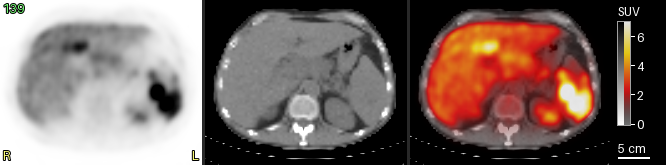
Axial 18F-FDG PET/CT slices; each shows PET in inverted grey, CT and fused PET/CT.
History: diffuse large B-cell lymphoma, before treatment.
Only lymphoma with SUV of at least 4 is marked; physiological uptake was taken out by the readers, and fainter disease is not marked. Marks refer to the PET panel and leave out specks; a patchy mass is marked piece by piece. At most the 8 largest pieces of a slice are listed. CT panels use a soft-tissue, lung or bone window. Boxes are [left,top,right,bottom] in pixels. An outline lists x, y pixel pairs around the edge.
Slice 139, abdomen:
- In the liver, box [40,33,47,40], SUVmax 4.3
- In the liver, box [42,45,52,53], SUVmax 4.4
- On the right, outline [67, 38, 60, 45, 60, 52, 63, 55, 74, 53, 79, 55, 90, 47, 87, 40], SUVmax 6.7
- In the liver, box [65,27,70,32], SUVmax 4.1
- Near the midline, box [92,55,102,60], SUVmax 4.3
- In the spleen, outline [151, 72, 150, 100, 157, 106, 158, 113, 166, 118, 173, 118, 180, 111, 182, 98, 180, 91, 177, 88, 169, 90], SUVmax 10.7
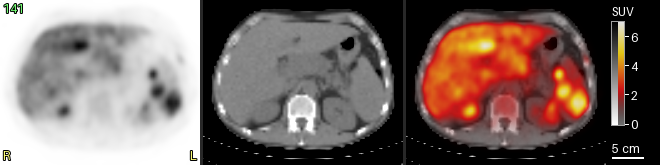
Slice 141, abdomen:
- In the liver, box [43,45,48,50], SUVmax 4.1
- In the liver, outline [73, 35, 68, 40, 51, 42, 50, 49, 54, 53, 84, 53, 90, 47, 88, 39], SUVmax 7.0
- In the liver, box [53,32,60,38], SUVmax 4.2
- On the right, box [68,27,77,33], SUVmax 4.2
- In the spleen, box [150,70,158,80], SUVmax 6.0
- In the spleen, outline [156, 85, 152, 89, 152, 96, 161, 98, 165, 96, 162, 104, 171, 115, 180, 107, 180, 98, 174, 92, 166, 95, 165, 88, 162, 85], SUVmax 6.3
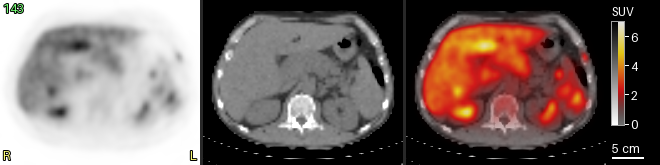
Slice 143, abdomen:
- In the liver, outline [74, 37, 71, 40, 57, 42, 46, 40, 45, 44, 51, 45, 56, 53, 63, 50, 69, 53, 72, 50, 79, 53, 82, 50, 90, 49, 90, 43, 84, 37], SUVmax 6.4
- In the spleen, box [170,95,173,102], SUVmax 4.4
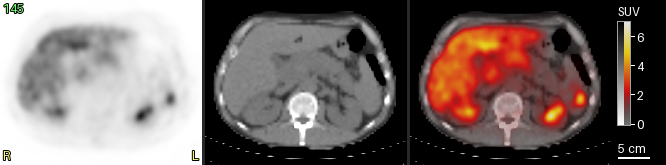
Slice 145, abdomen:
- In the liver, box [40,38,50,50], SUVmax 4.2
- On the right, box [57,37,87,50], SUVmax 5.2
- In the spleen, box [167,95,172,103], SUVmax 5.0
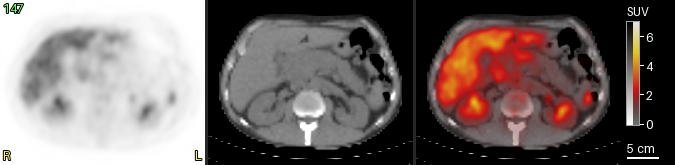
Slice 147, abdomen: tumour on the right, box [70,40,85,48], SUVmax 4.4.
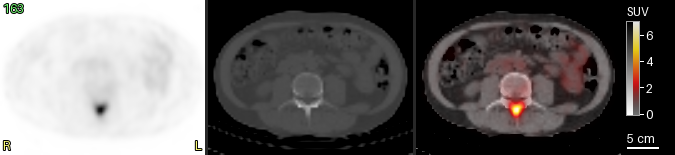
Slice 163, abdomen: tumour in bone, near the midline, box [97,105,105,115], SUVmax 6.9.
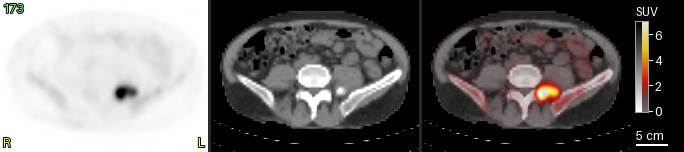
Slice 173, abdomen: tumour on the left, box [115,87,135,100], SUVmax 9.4.
On these slices: tumour at the level of the abdomen, mostly in the spleen and the liver, on both sides, SUVmax 10.7.